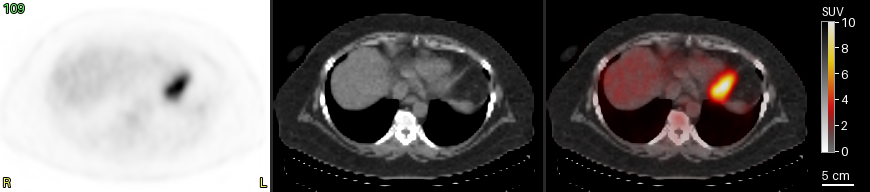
PET/CT with FDG, axial slices, top to bottom.
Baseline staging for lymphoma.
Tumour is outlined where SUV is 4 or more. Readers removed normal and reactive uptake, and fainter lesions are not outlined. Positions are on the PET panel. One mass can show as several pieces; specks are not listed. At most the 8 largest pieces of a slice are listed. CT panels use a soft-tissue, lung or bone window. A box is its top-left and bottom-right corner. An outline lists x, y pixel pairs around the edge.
Slice 109, diaphragm: tumour on the left, outline [181, 72, 165, 85, 165, 97, 173, 102, 180, 99, 190, 82, 190, 75, 187, 72], SUVmax 10.6.
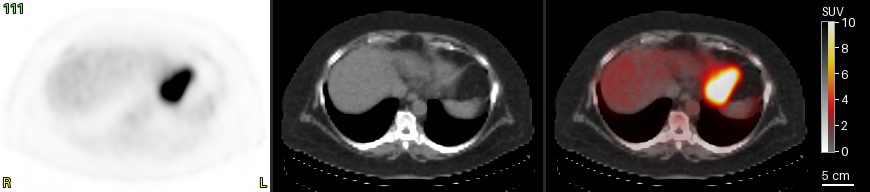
Slice 111, diaphragm: tumour on the left, outline [186, 65, 166, 72, 157, 86, 157, 96, 166, 105, 179, 105, 195, 79, 195, 70], SUVmax 18.3.
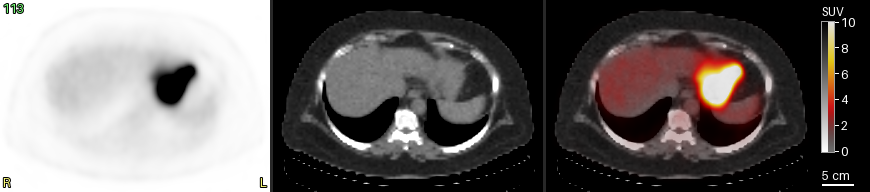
Slice 113, diaphragm: tumour on the left, outline [178, 62, 176, 65, 158, 65, 150, 73, 152, 94, 158, 105, 172, 110, 183, 101, 188, 88, 198, 76, 198, 69, 192, 62], SUVmax 24.8.
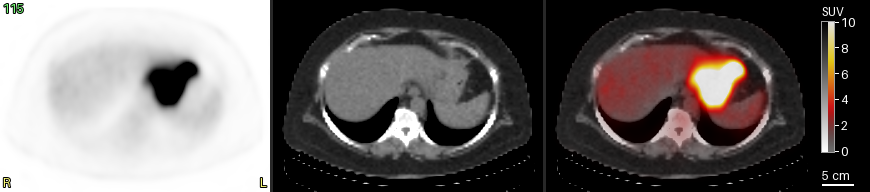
Slice 115, diaphragm: tumour on the left, outline [183, 57, 181, 60, 153, 62, 142, 76, 142, 84, 150, 91, 155, 104, 161, 110, 174, 110, 185, 97, 188, 86, 200, 77, 197, 62], SUVmax 28.0.
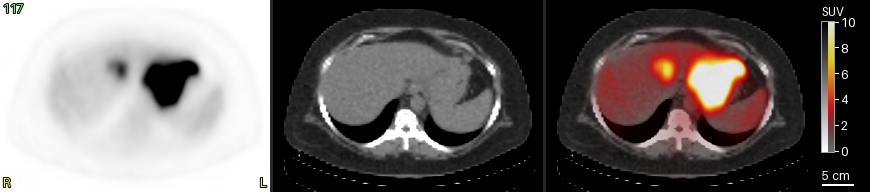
Slice 117, diaphragm:
- On the right, box (107, 57), (130, 80), SUVmax 8.8
- On the left, outline [158, 55, 147, 61, 140, 84, 150, 96, 155, 107, 160, 112, 167, 112, 174, 110, 180, 104, 188, 89, 188, 83, 200, 77, 200, 65, 189, 57], SUVmax 25.8
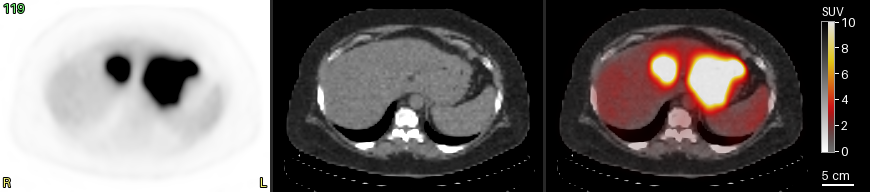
Slice 119, abdomen:
- On the right, outline [114, 52, 105, 58, 102, 69, 105, 71, 105, 77, 112, 81, 113, 85, 125, 87, 133, 76, 133, 59, 126, 52], SUVmax 24.1
- On the left, outline [151, 52, 145, 58, 145, 63, 142, 66, 140, 84, 150, 102, 160, 112, 174, 110, 183, 101, 188, 83, 200, 77, 200, 65, 192, 57, 181, 57, 169, 52], SUVmax 24.2
On these slices: tumour from the diaphragm to the abdomen, on both sides, SUVmax 28.0.
Tissue diagnosis: diffuse large B-cell lymphoma.